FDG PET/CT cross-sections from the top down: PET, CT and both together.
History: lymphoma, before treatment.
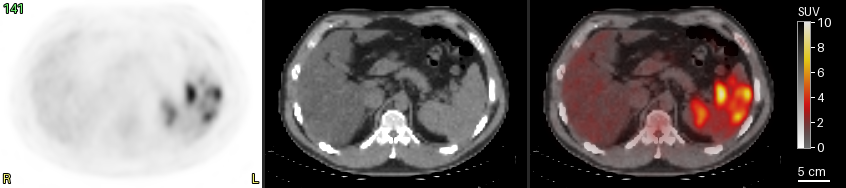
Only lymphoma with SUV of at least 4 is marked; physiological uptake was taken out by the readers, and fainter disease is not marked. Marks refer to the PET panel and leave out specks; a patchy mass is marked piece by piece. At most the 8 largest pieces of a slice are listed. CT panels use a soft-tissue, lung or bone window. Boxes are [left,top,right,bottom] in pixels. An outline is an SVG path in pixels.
Slice 141, abdomen:
- On the left, box [165,105,177,125], SUVmax 5.6
- In the spleen, box [185,83,197,105], SUVmax 9.5
- In the spleen, outline M214 85L205 90V98L200 103L203 123H209L218 111L207 106V99L208 98L213 103H219L222 100V91Z, SUVmax 8.0
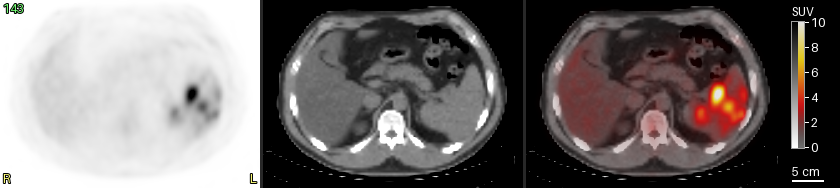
Slice 143, abdomen:
- In the spleen, box [172,108,178,118], SUVmax 4.9
- In the spleen, outline M188 85L185 91V105L192 108L193 105L198 113L205 117V120L217 118V110L212 113L208 109L210 107L207 100L200 99V88L197 85Z, SUVmax 11.8
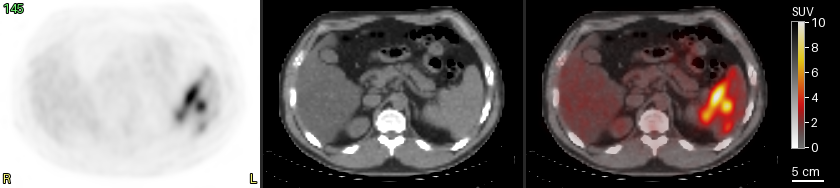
Slice 145, abdomen: tumour in the spleen, outline M199 80L185 91L182 107L175 111V120L178 123L185 120L192 110L202 115L208 109L207 100L200 96V89L203 84Z, SUVmax 10.9.
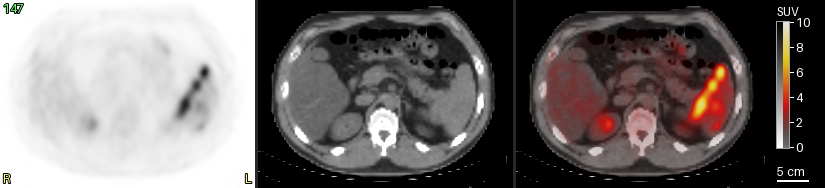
Slice 147, abdomen:
- In the spleen, outline M203 65L200 68V76L192 81L190 89L183 95L175 113L176 118H184L193 109L195 94L203 89V84L210 77V68Z, SUVmax 8.9
- In the spleen, box [197,103,203,110], SUVmax 4.3
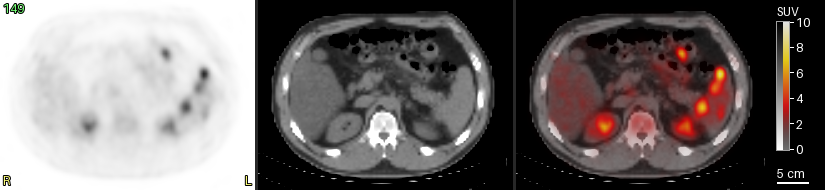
Slice 149, abdomen:
- On the left, box [162,50,170,60], SUVmax 6.6
- In the spleen, box [180,100,193,115], SUVmax 6.9
- On the left, outline M203 67L200 71V81L195 86L196 93L203 91L205 82L210 77V73Z, SUVmax 8.6
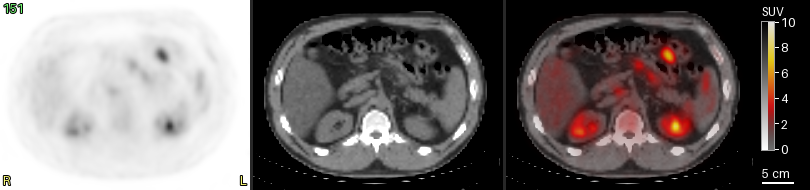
Slice 151, abdomen: tumour on the left, box [157,50,168,63], SUVmax 6.9.
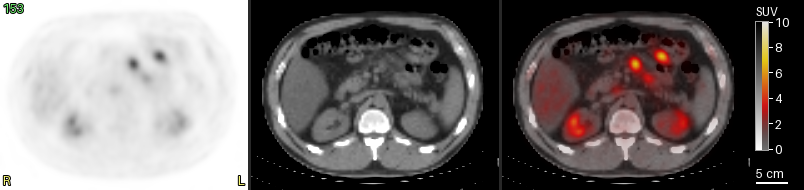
Slice 153, abdomen:
- On the left, box [128,60,138,70], SUVmax 7.2
- On the left, box [155,52,165,62], SUVmax 7.1
On these slices: tumour at the level of the abdomen, mostly in the spleen, on the left, SUVmax 11.8.
Tissue diagnosis: follicular lymphoma.